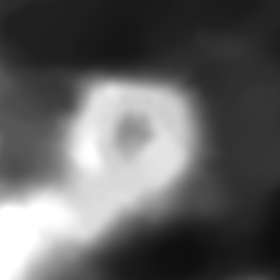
Myocardial perfusion SPECT with Tc-99m sestamibi.
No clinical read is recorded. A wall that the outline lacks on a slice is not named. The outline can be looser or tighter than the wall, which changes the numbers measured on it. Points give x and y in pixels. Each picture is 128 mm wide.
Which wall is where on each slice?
Apical short-axis slice.
Anterior wall at x=131, y=98, lateral wall at x=171, y=141, inferior wall at x=131, y=183 and septum at x=89, y=142.
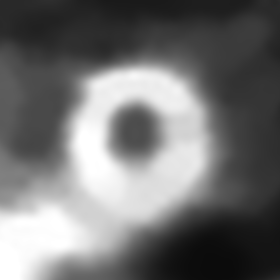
Short axis, mid-ventricle.
Anterior wall at x=139, y=83, lateral wall at x=190, y=140, inferior wall at x=138, y=196 and septum at x=86, y=140.
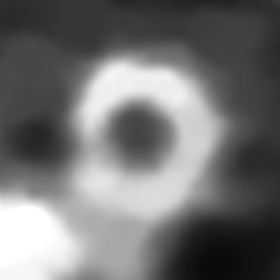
Short axis, basal third.
Anterior wall at x=143, y=80, lateral wall at x=196, y=141 and inferior wall at x=143, y=200.
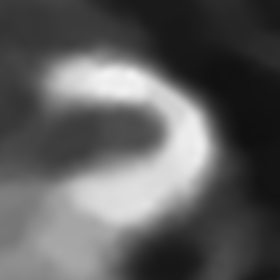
Vertical long-axis slice.
Anterior wall at x=133, y=83, apex at x=190, y=144 and inferior wall at x=133, y=195.
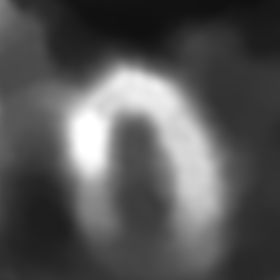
Horizontal long-axis slice.
Apex at x=137, y=87, lateral wall at x=185, y=137 and septum at x=86, y=136.